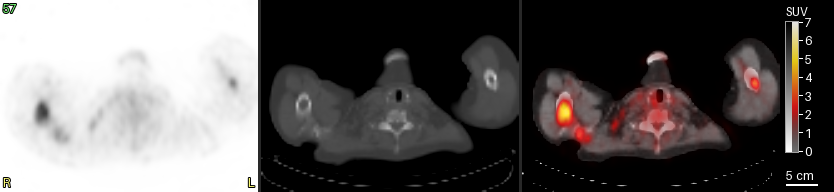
Axial 18F-FDG PET/CT slices; each shows PET in inverted grey, CT and fused PET/CT.
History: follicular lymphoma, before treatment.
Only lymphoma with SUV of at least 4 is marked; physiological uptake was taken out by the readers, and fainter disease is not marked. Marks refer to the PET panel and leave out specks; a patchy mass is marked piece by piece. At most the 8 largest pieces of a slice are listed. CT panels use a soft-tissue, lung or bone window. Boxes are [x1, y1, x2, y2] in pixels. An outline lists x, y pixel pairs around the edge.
{"slice": 57, "level": "lower neck and thoracic inlet", "tumour": [{"place": "in bone, on the right", "box": [38, 105, 48, 120], "suv_max": 5.4}]}
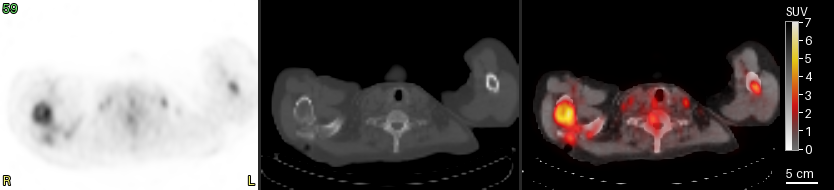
{"slice": 59, "level": "lower neck and thoracic inlet", "tumour": [{"place": "in bone, on the right", "box": [35, 105, 50, 123], "suv_max": 6.0}]}
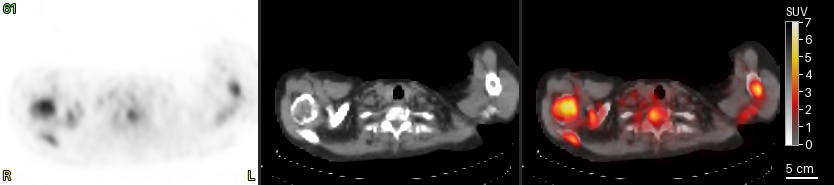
{"slice": 61, "level": "lower neck and thoracic inlet", "tumour": [{"place": "in the axilla, on the right", "box": [35, 100, 55, 115], "suv_max": 6.0}, {"place": "in bone, on the left", "box": [233, 85, 238, 95], "suv_max": 5.0}]}
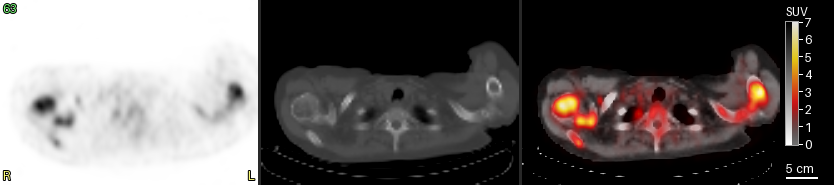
{"slice": 63, "level": "lower neck and thoracic inlet", "tumour": [{"place": "in bone, on the right", "box": [35, 97, 55, 113], "suv_max": 6.7}, {"place": "in the axilla, on the right", "box": [55, 118, 73, 125], "suv_max": 5.2}, {"place": "in bone, on the left", "box": [230, 85, 243, 100], "suv_max": 6.4}]}
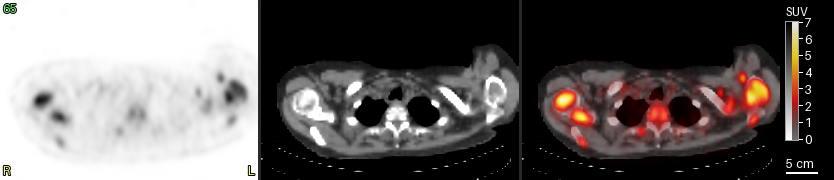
{"slice": 65, "level": "lower neck and thoracic inlet", "tumour": [{"place": "in bone, on the right", "box": [35, 95, 50, 108], "suv_max": 6.7}, {"place": "in bone, on the right", "box": [53, 112, 65, 122], "suv_max": 5.6}, {"place": "in the axilla, on the left", "box": [225, 82, 245, 103], "suv_max": 6.3}]}
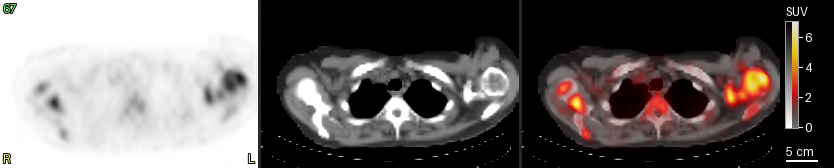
{"slice": 67, "level": "lower neck and thoracic inlet", "tumour": [{"place": "in bone, on the right", "box": [50, 98, 58, 108], "suv_max": 5.9}, {"place": "in bone, on the left", "box": [205, 90, 213, 103], "suv_max": 5.2}, {"place": "in the axilla, on the left", "box": [223, 73, 245, 93], "suv_max": 6.4}]}
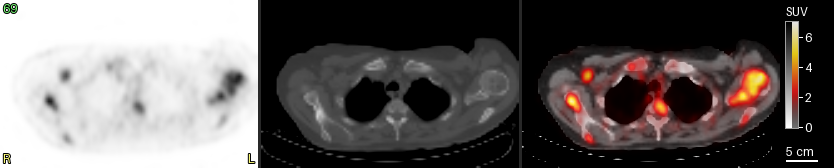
{"slice": 69, "level": "chest", "tumour": [{"place": "in bone, on the right", "box": [45, 98, 55, 108], "suv_max": 6.2}, {"place": "in the axilla, on the right", "box": [63, 73, 68, 78], "suv_max": 4.7}, {"place": "in bone, near the midline", "box": [135, 103, 143, 110], "suv_max": 4.6}, {"place": "in bone, on the left", "box": [218, 93, 225, 100], "suv_max": 5.6}, {"place": "in bone, on the left", "box": [225, 73, 243, 95], "suv_max": 6.1}]}
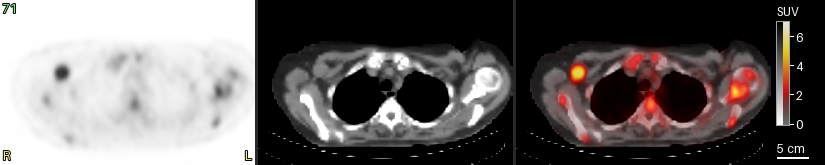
{"slice": 71, "level": "chest", "tumour": [{"place": "in the axilla, on the right", "box": [55, 67, 68, 80], "suv_max": 5.7}, {"place": "in bone, on the left", "box": [217, 88, 223, 95], "suv_max": 5.0}]}
These slices show tumour from the thoracic inlet to the chest, in bone and the axilla, on both sides; the highest SUV on them is 6.7.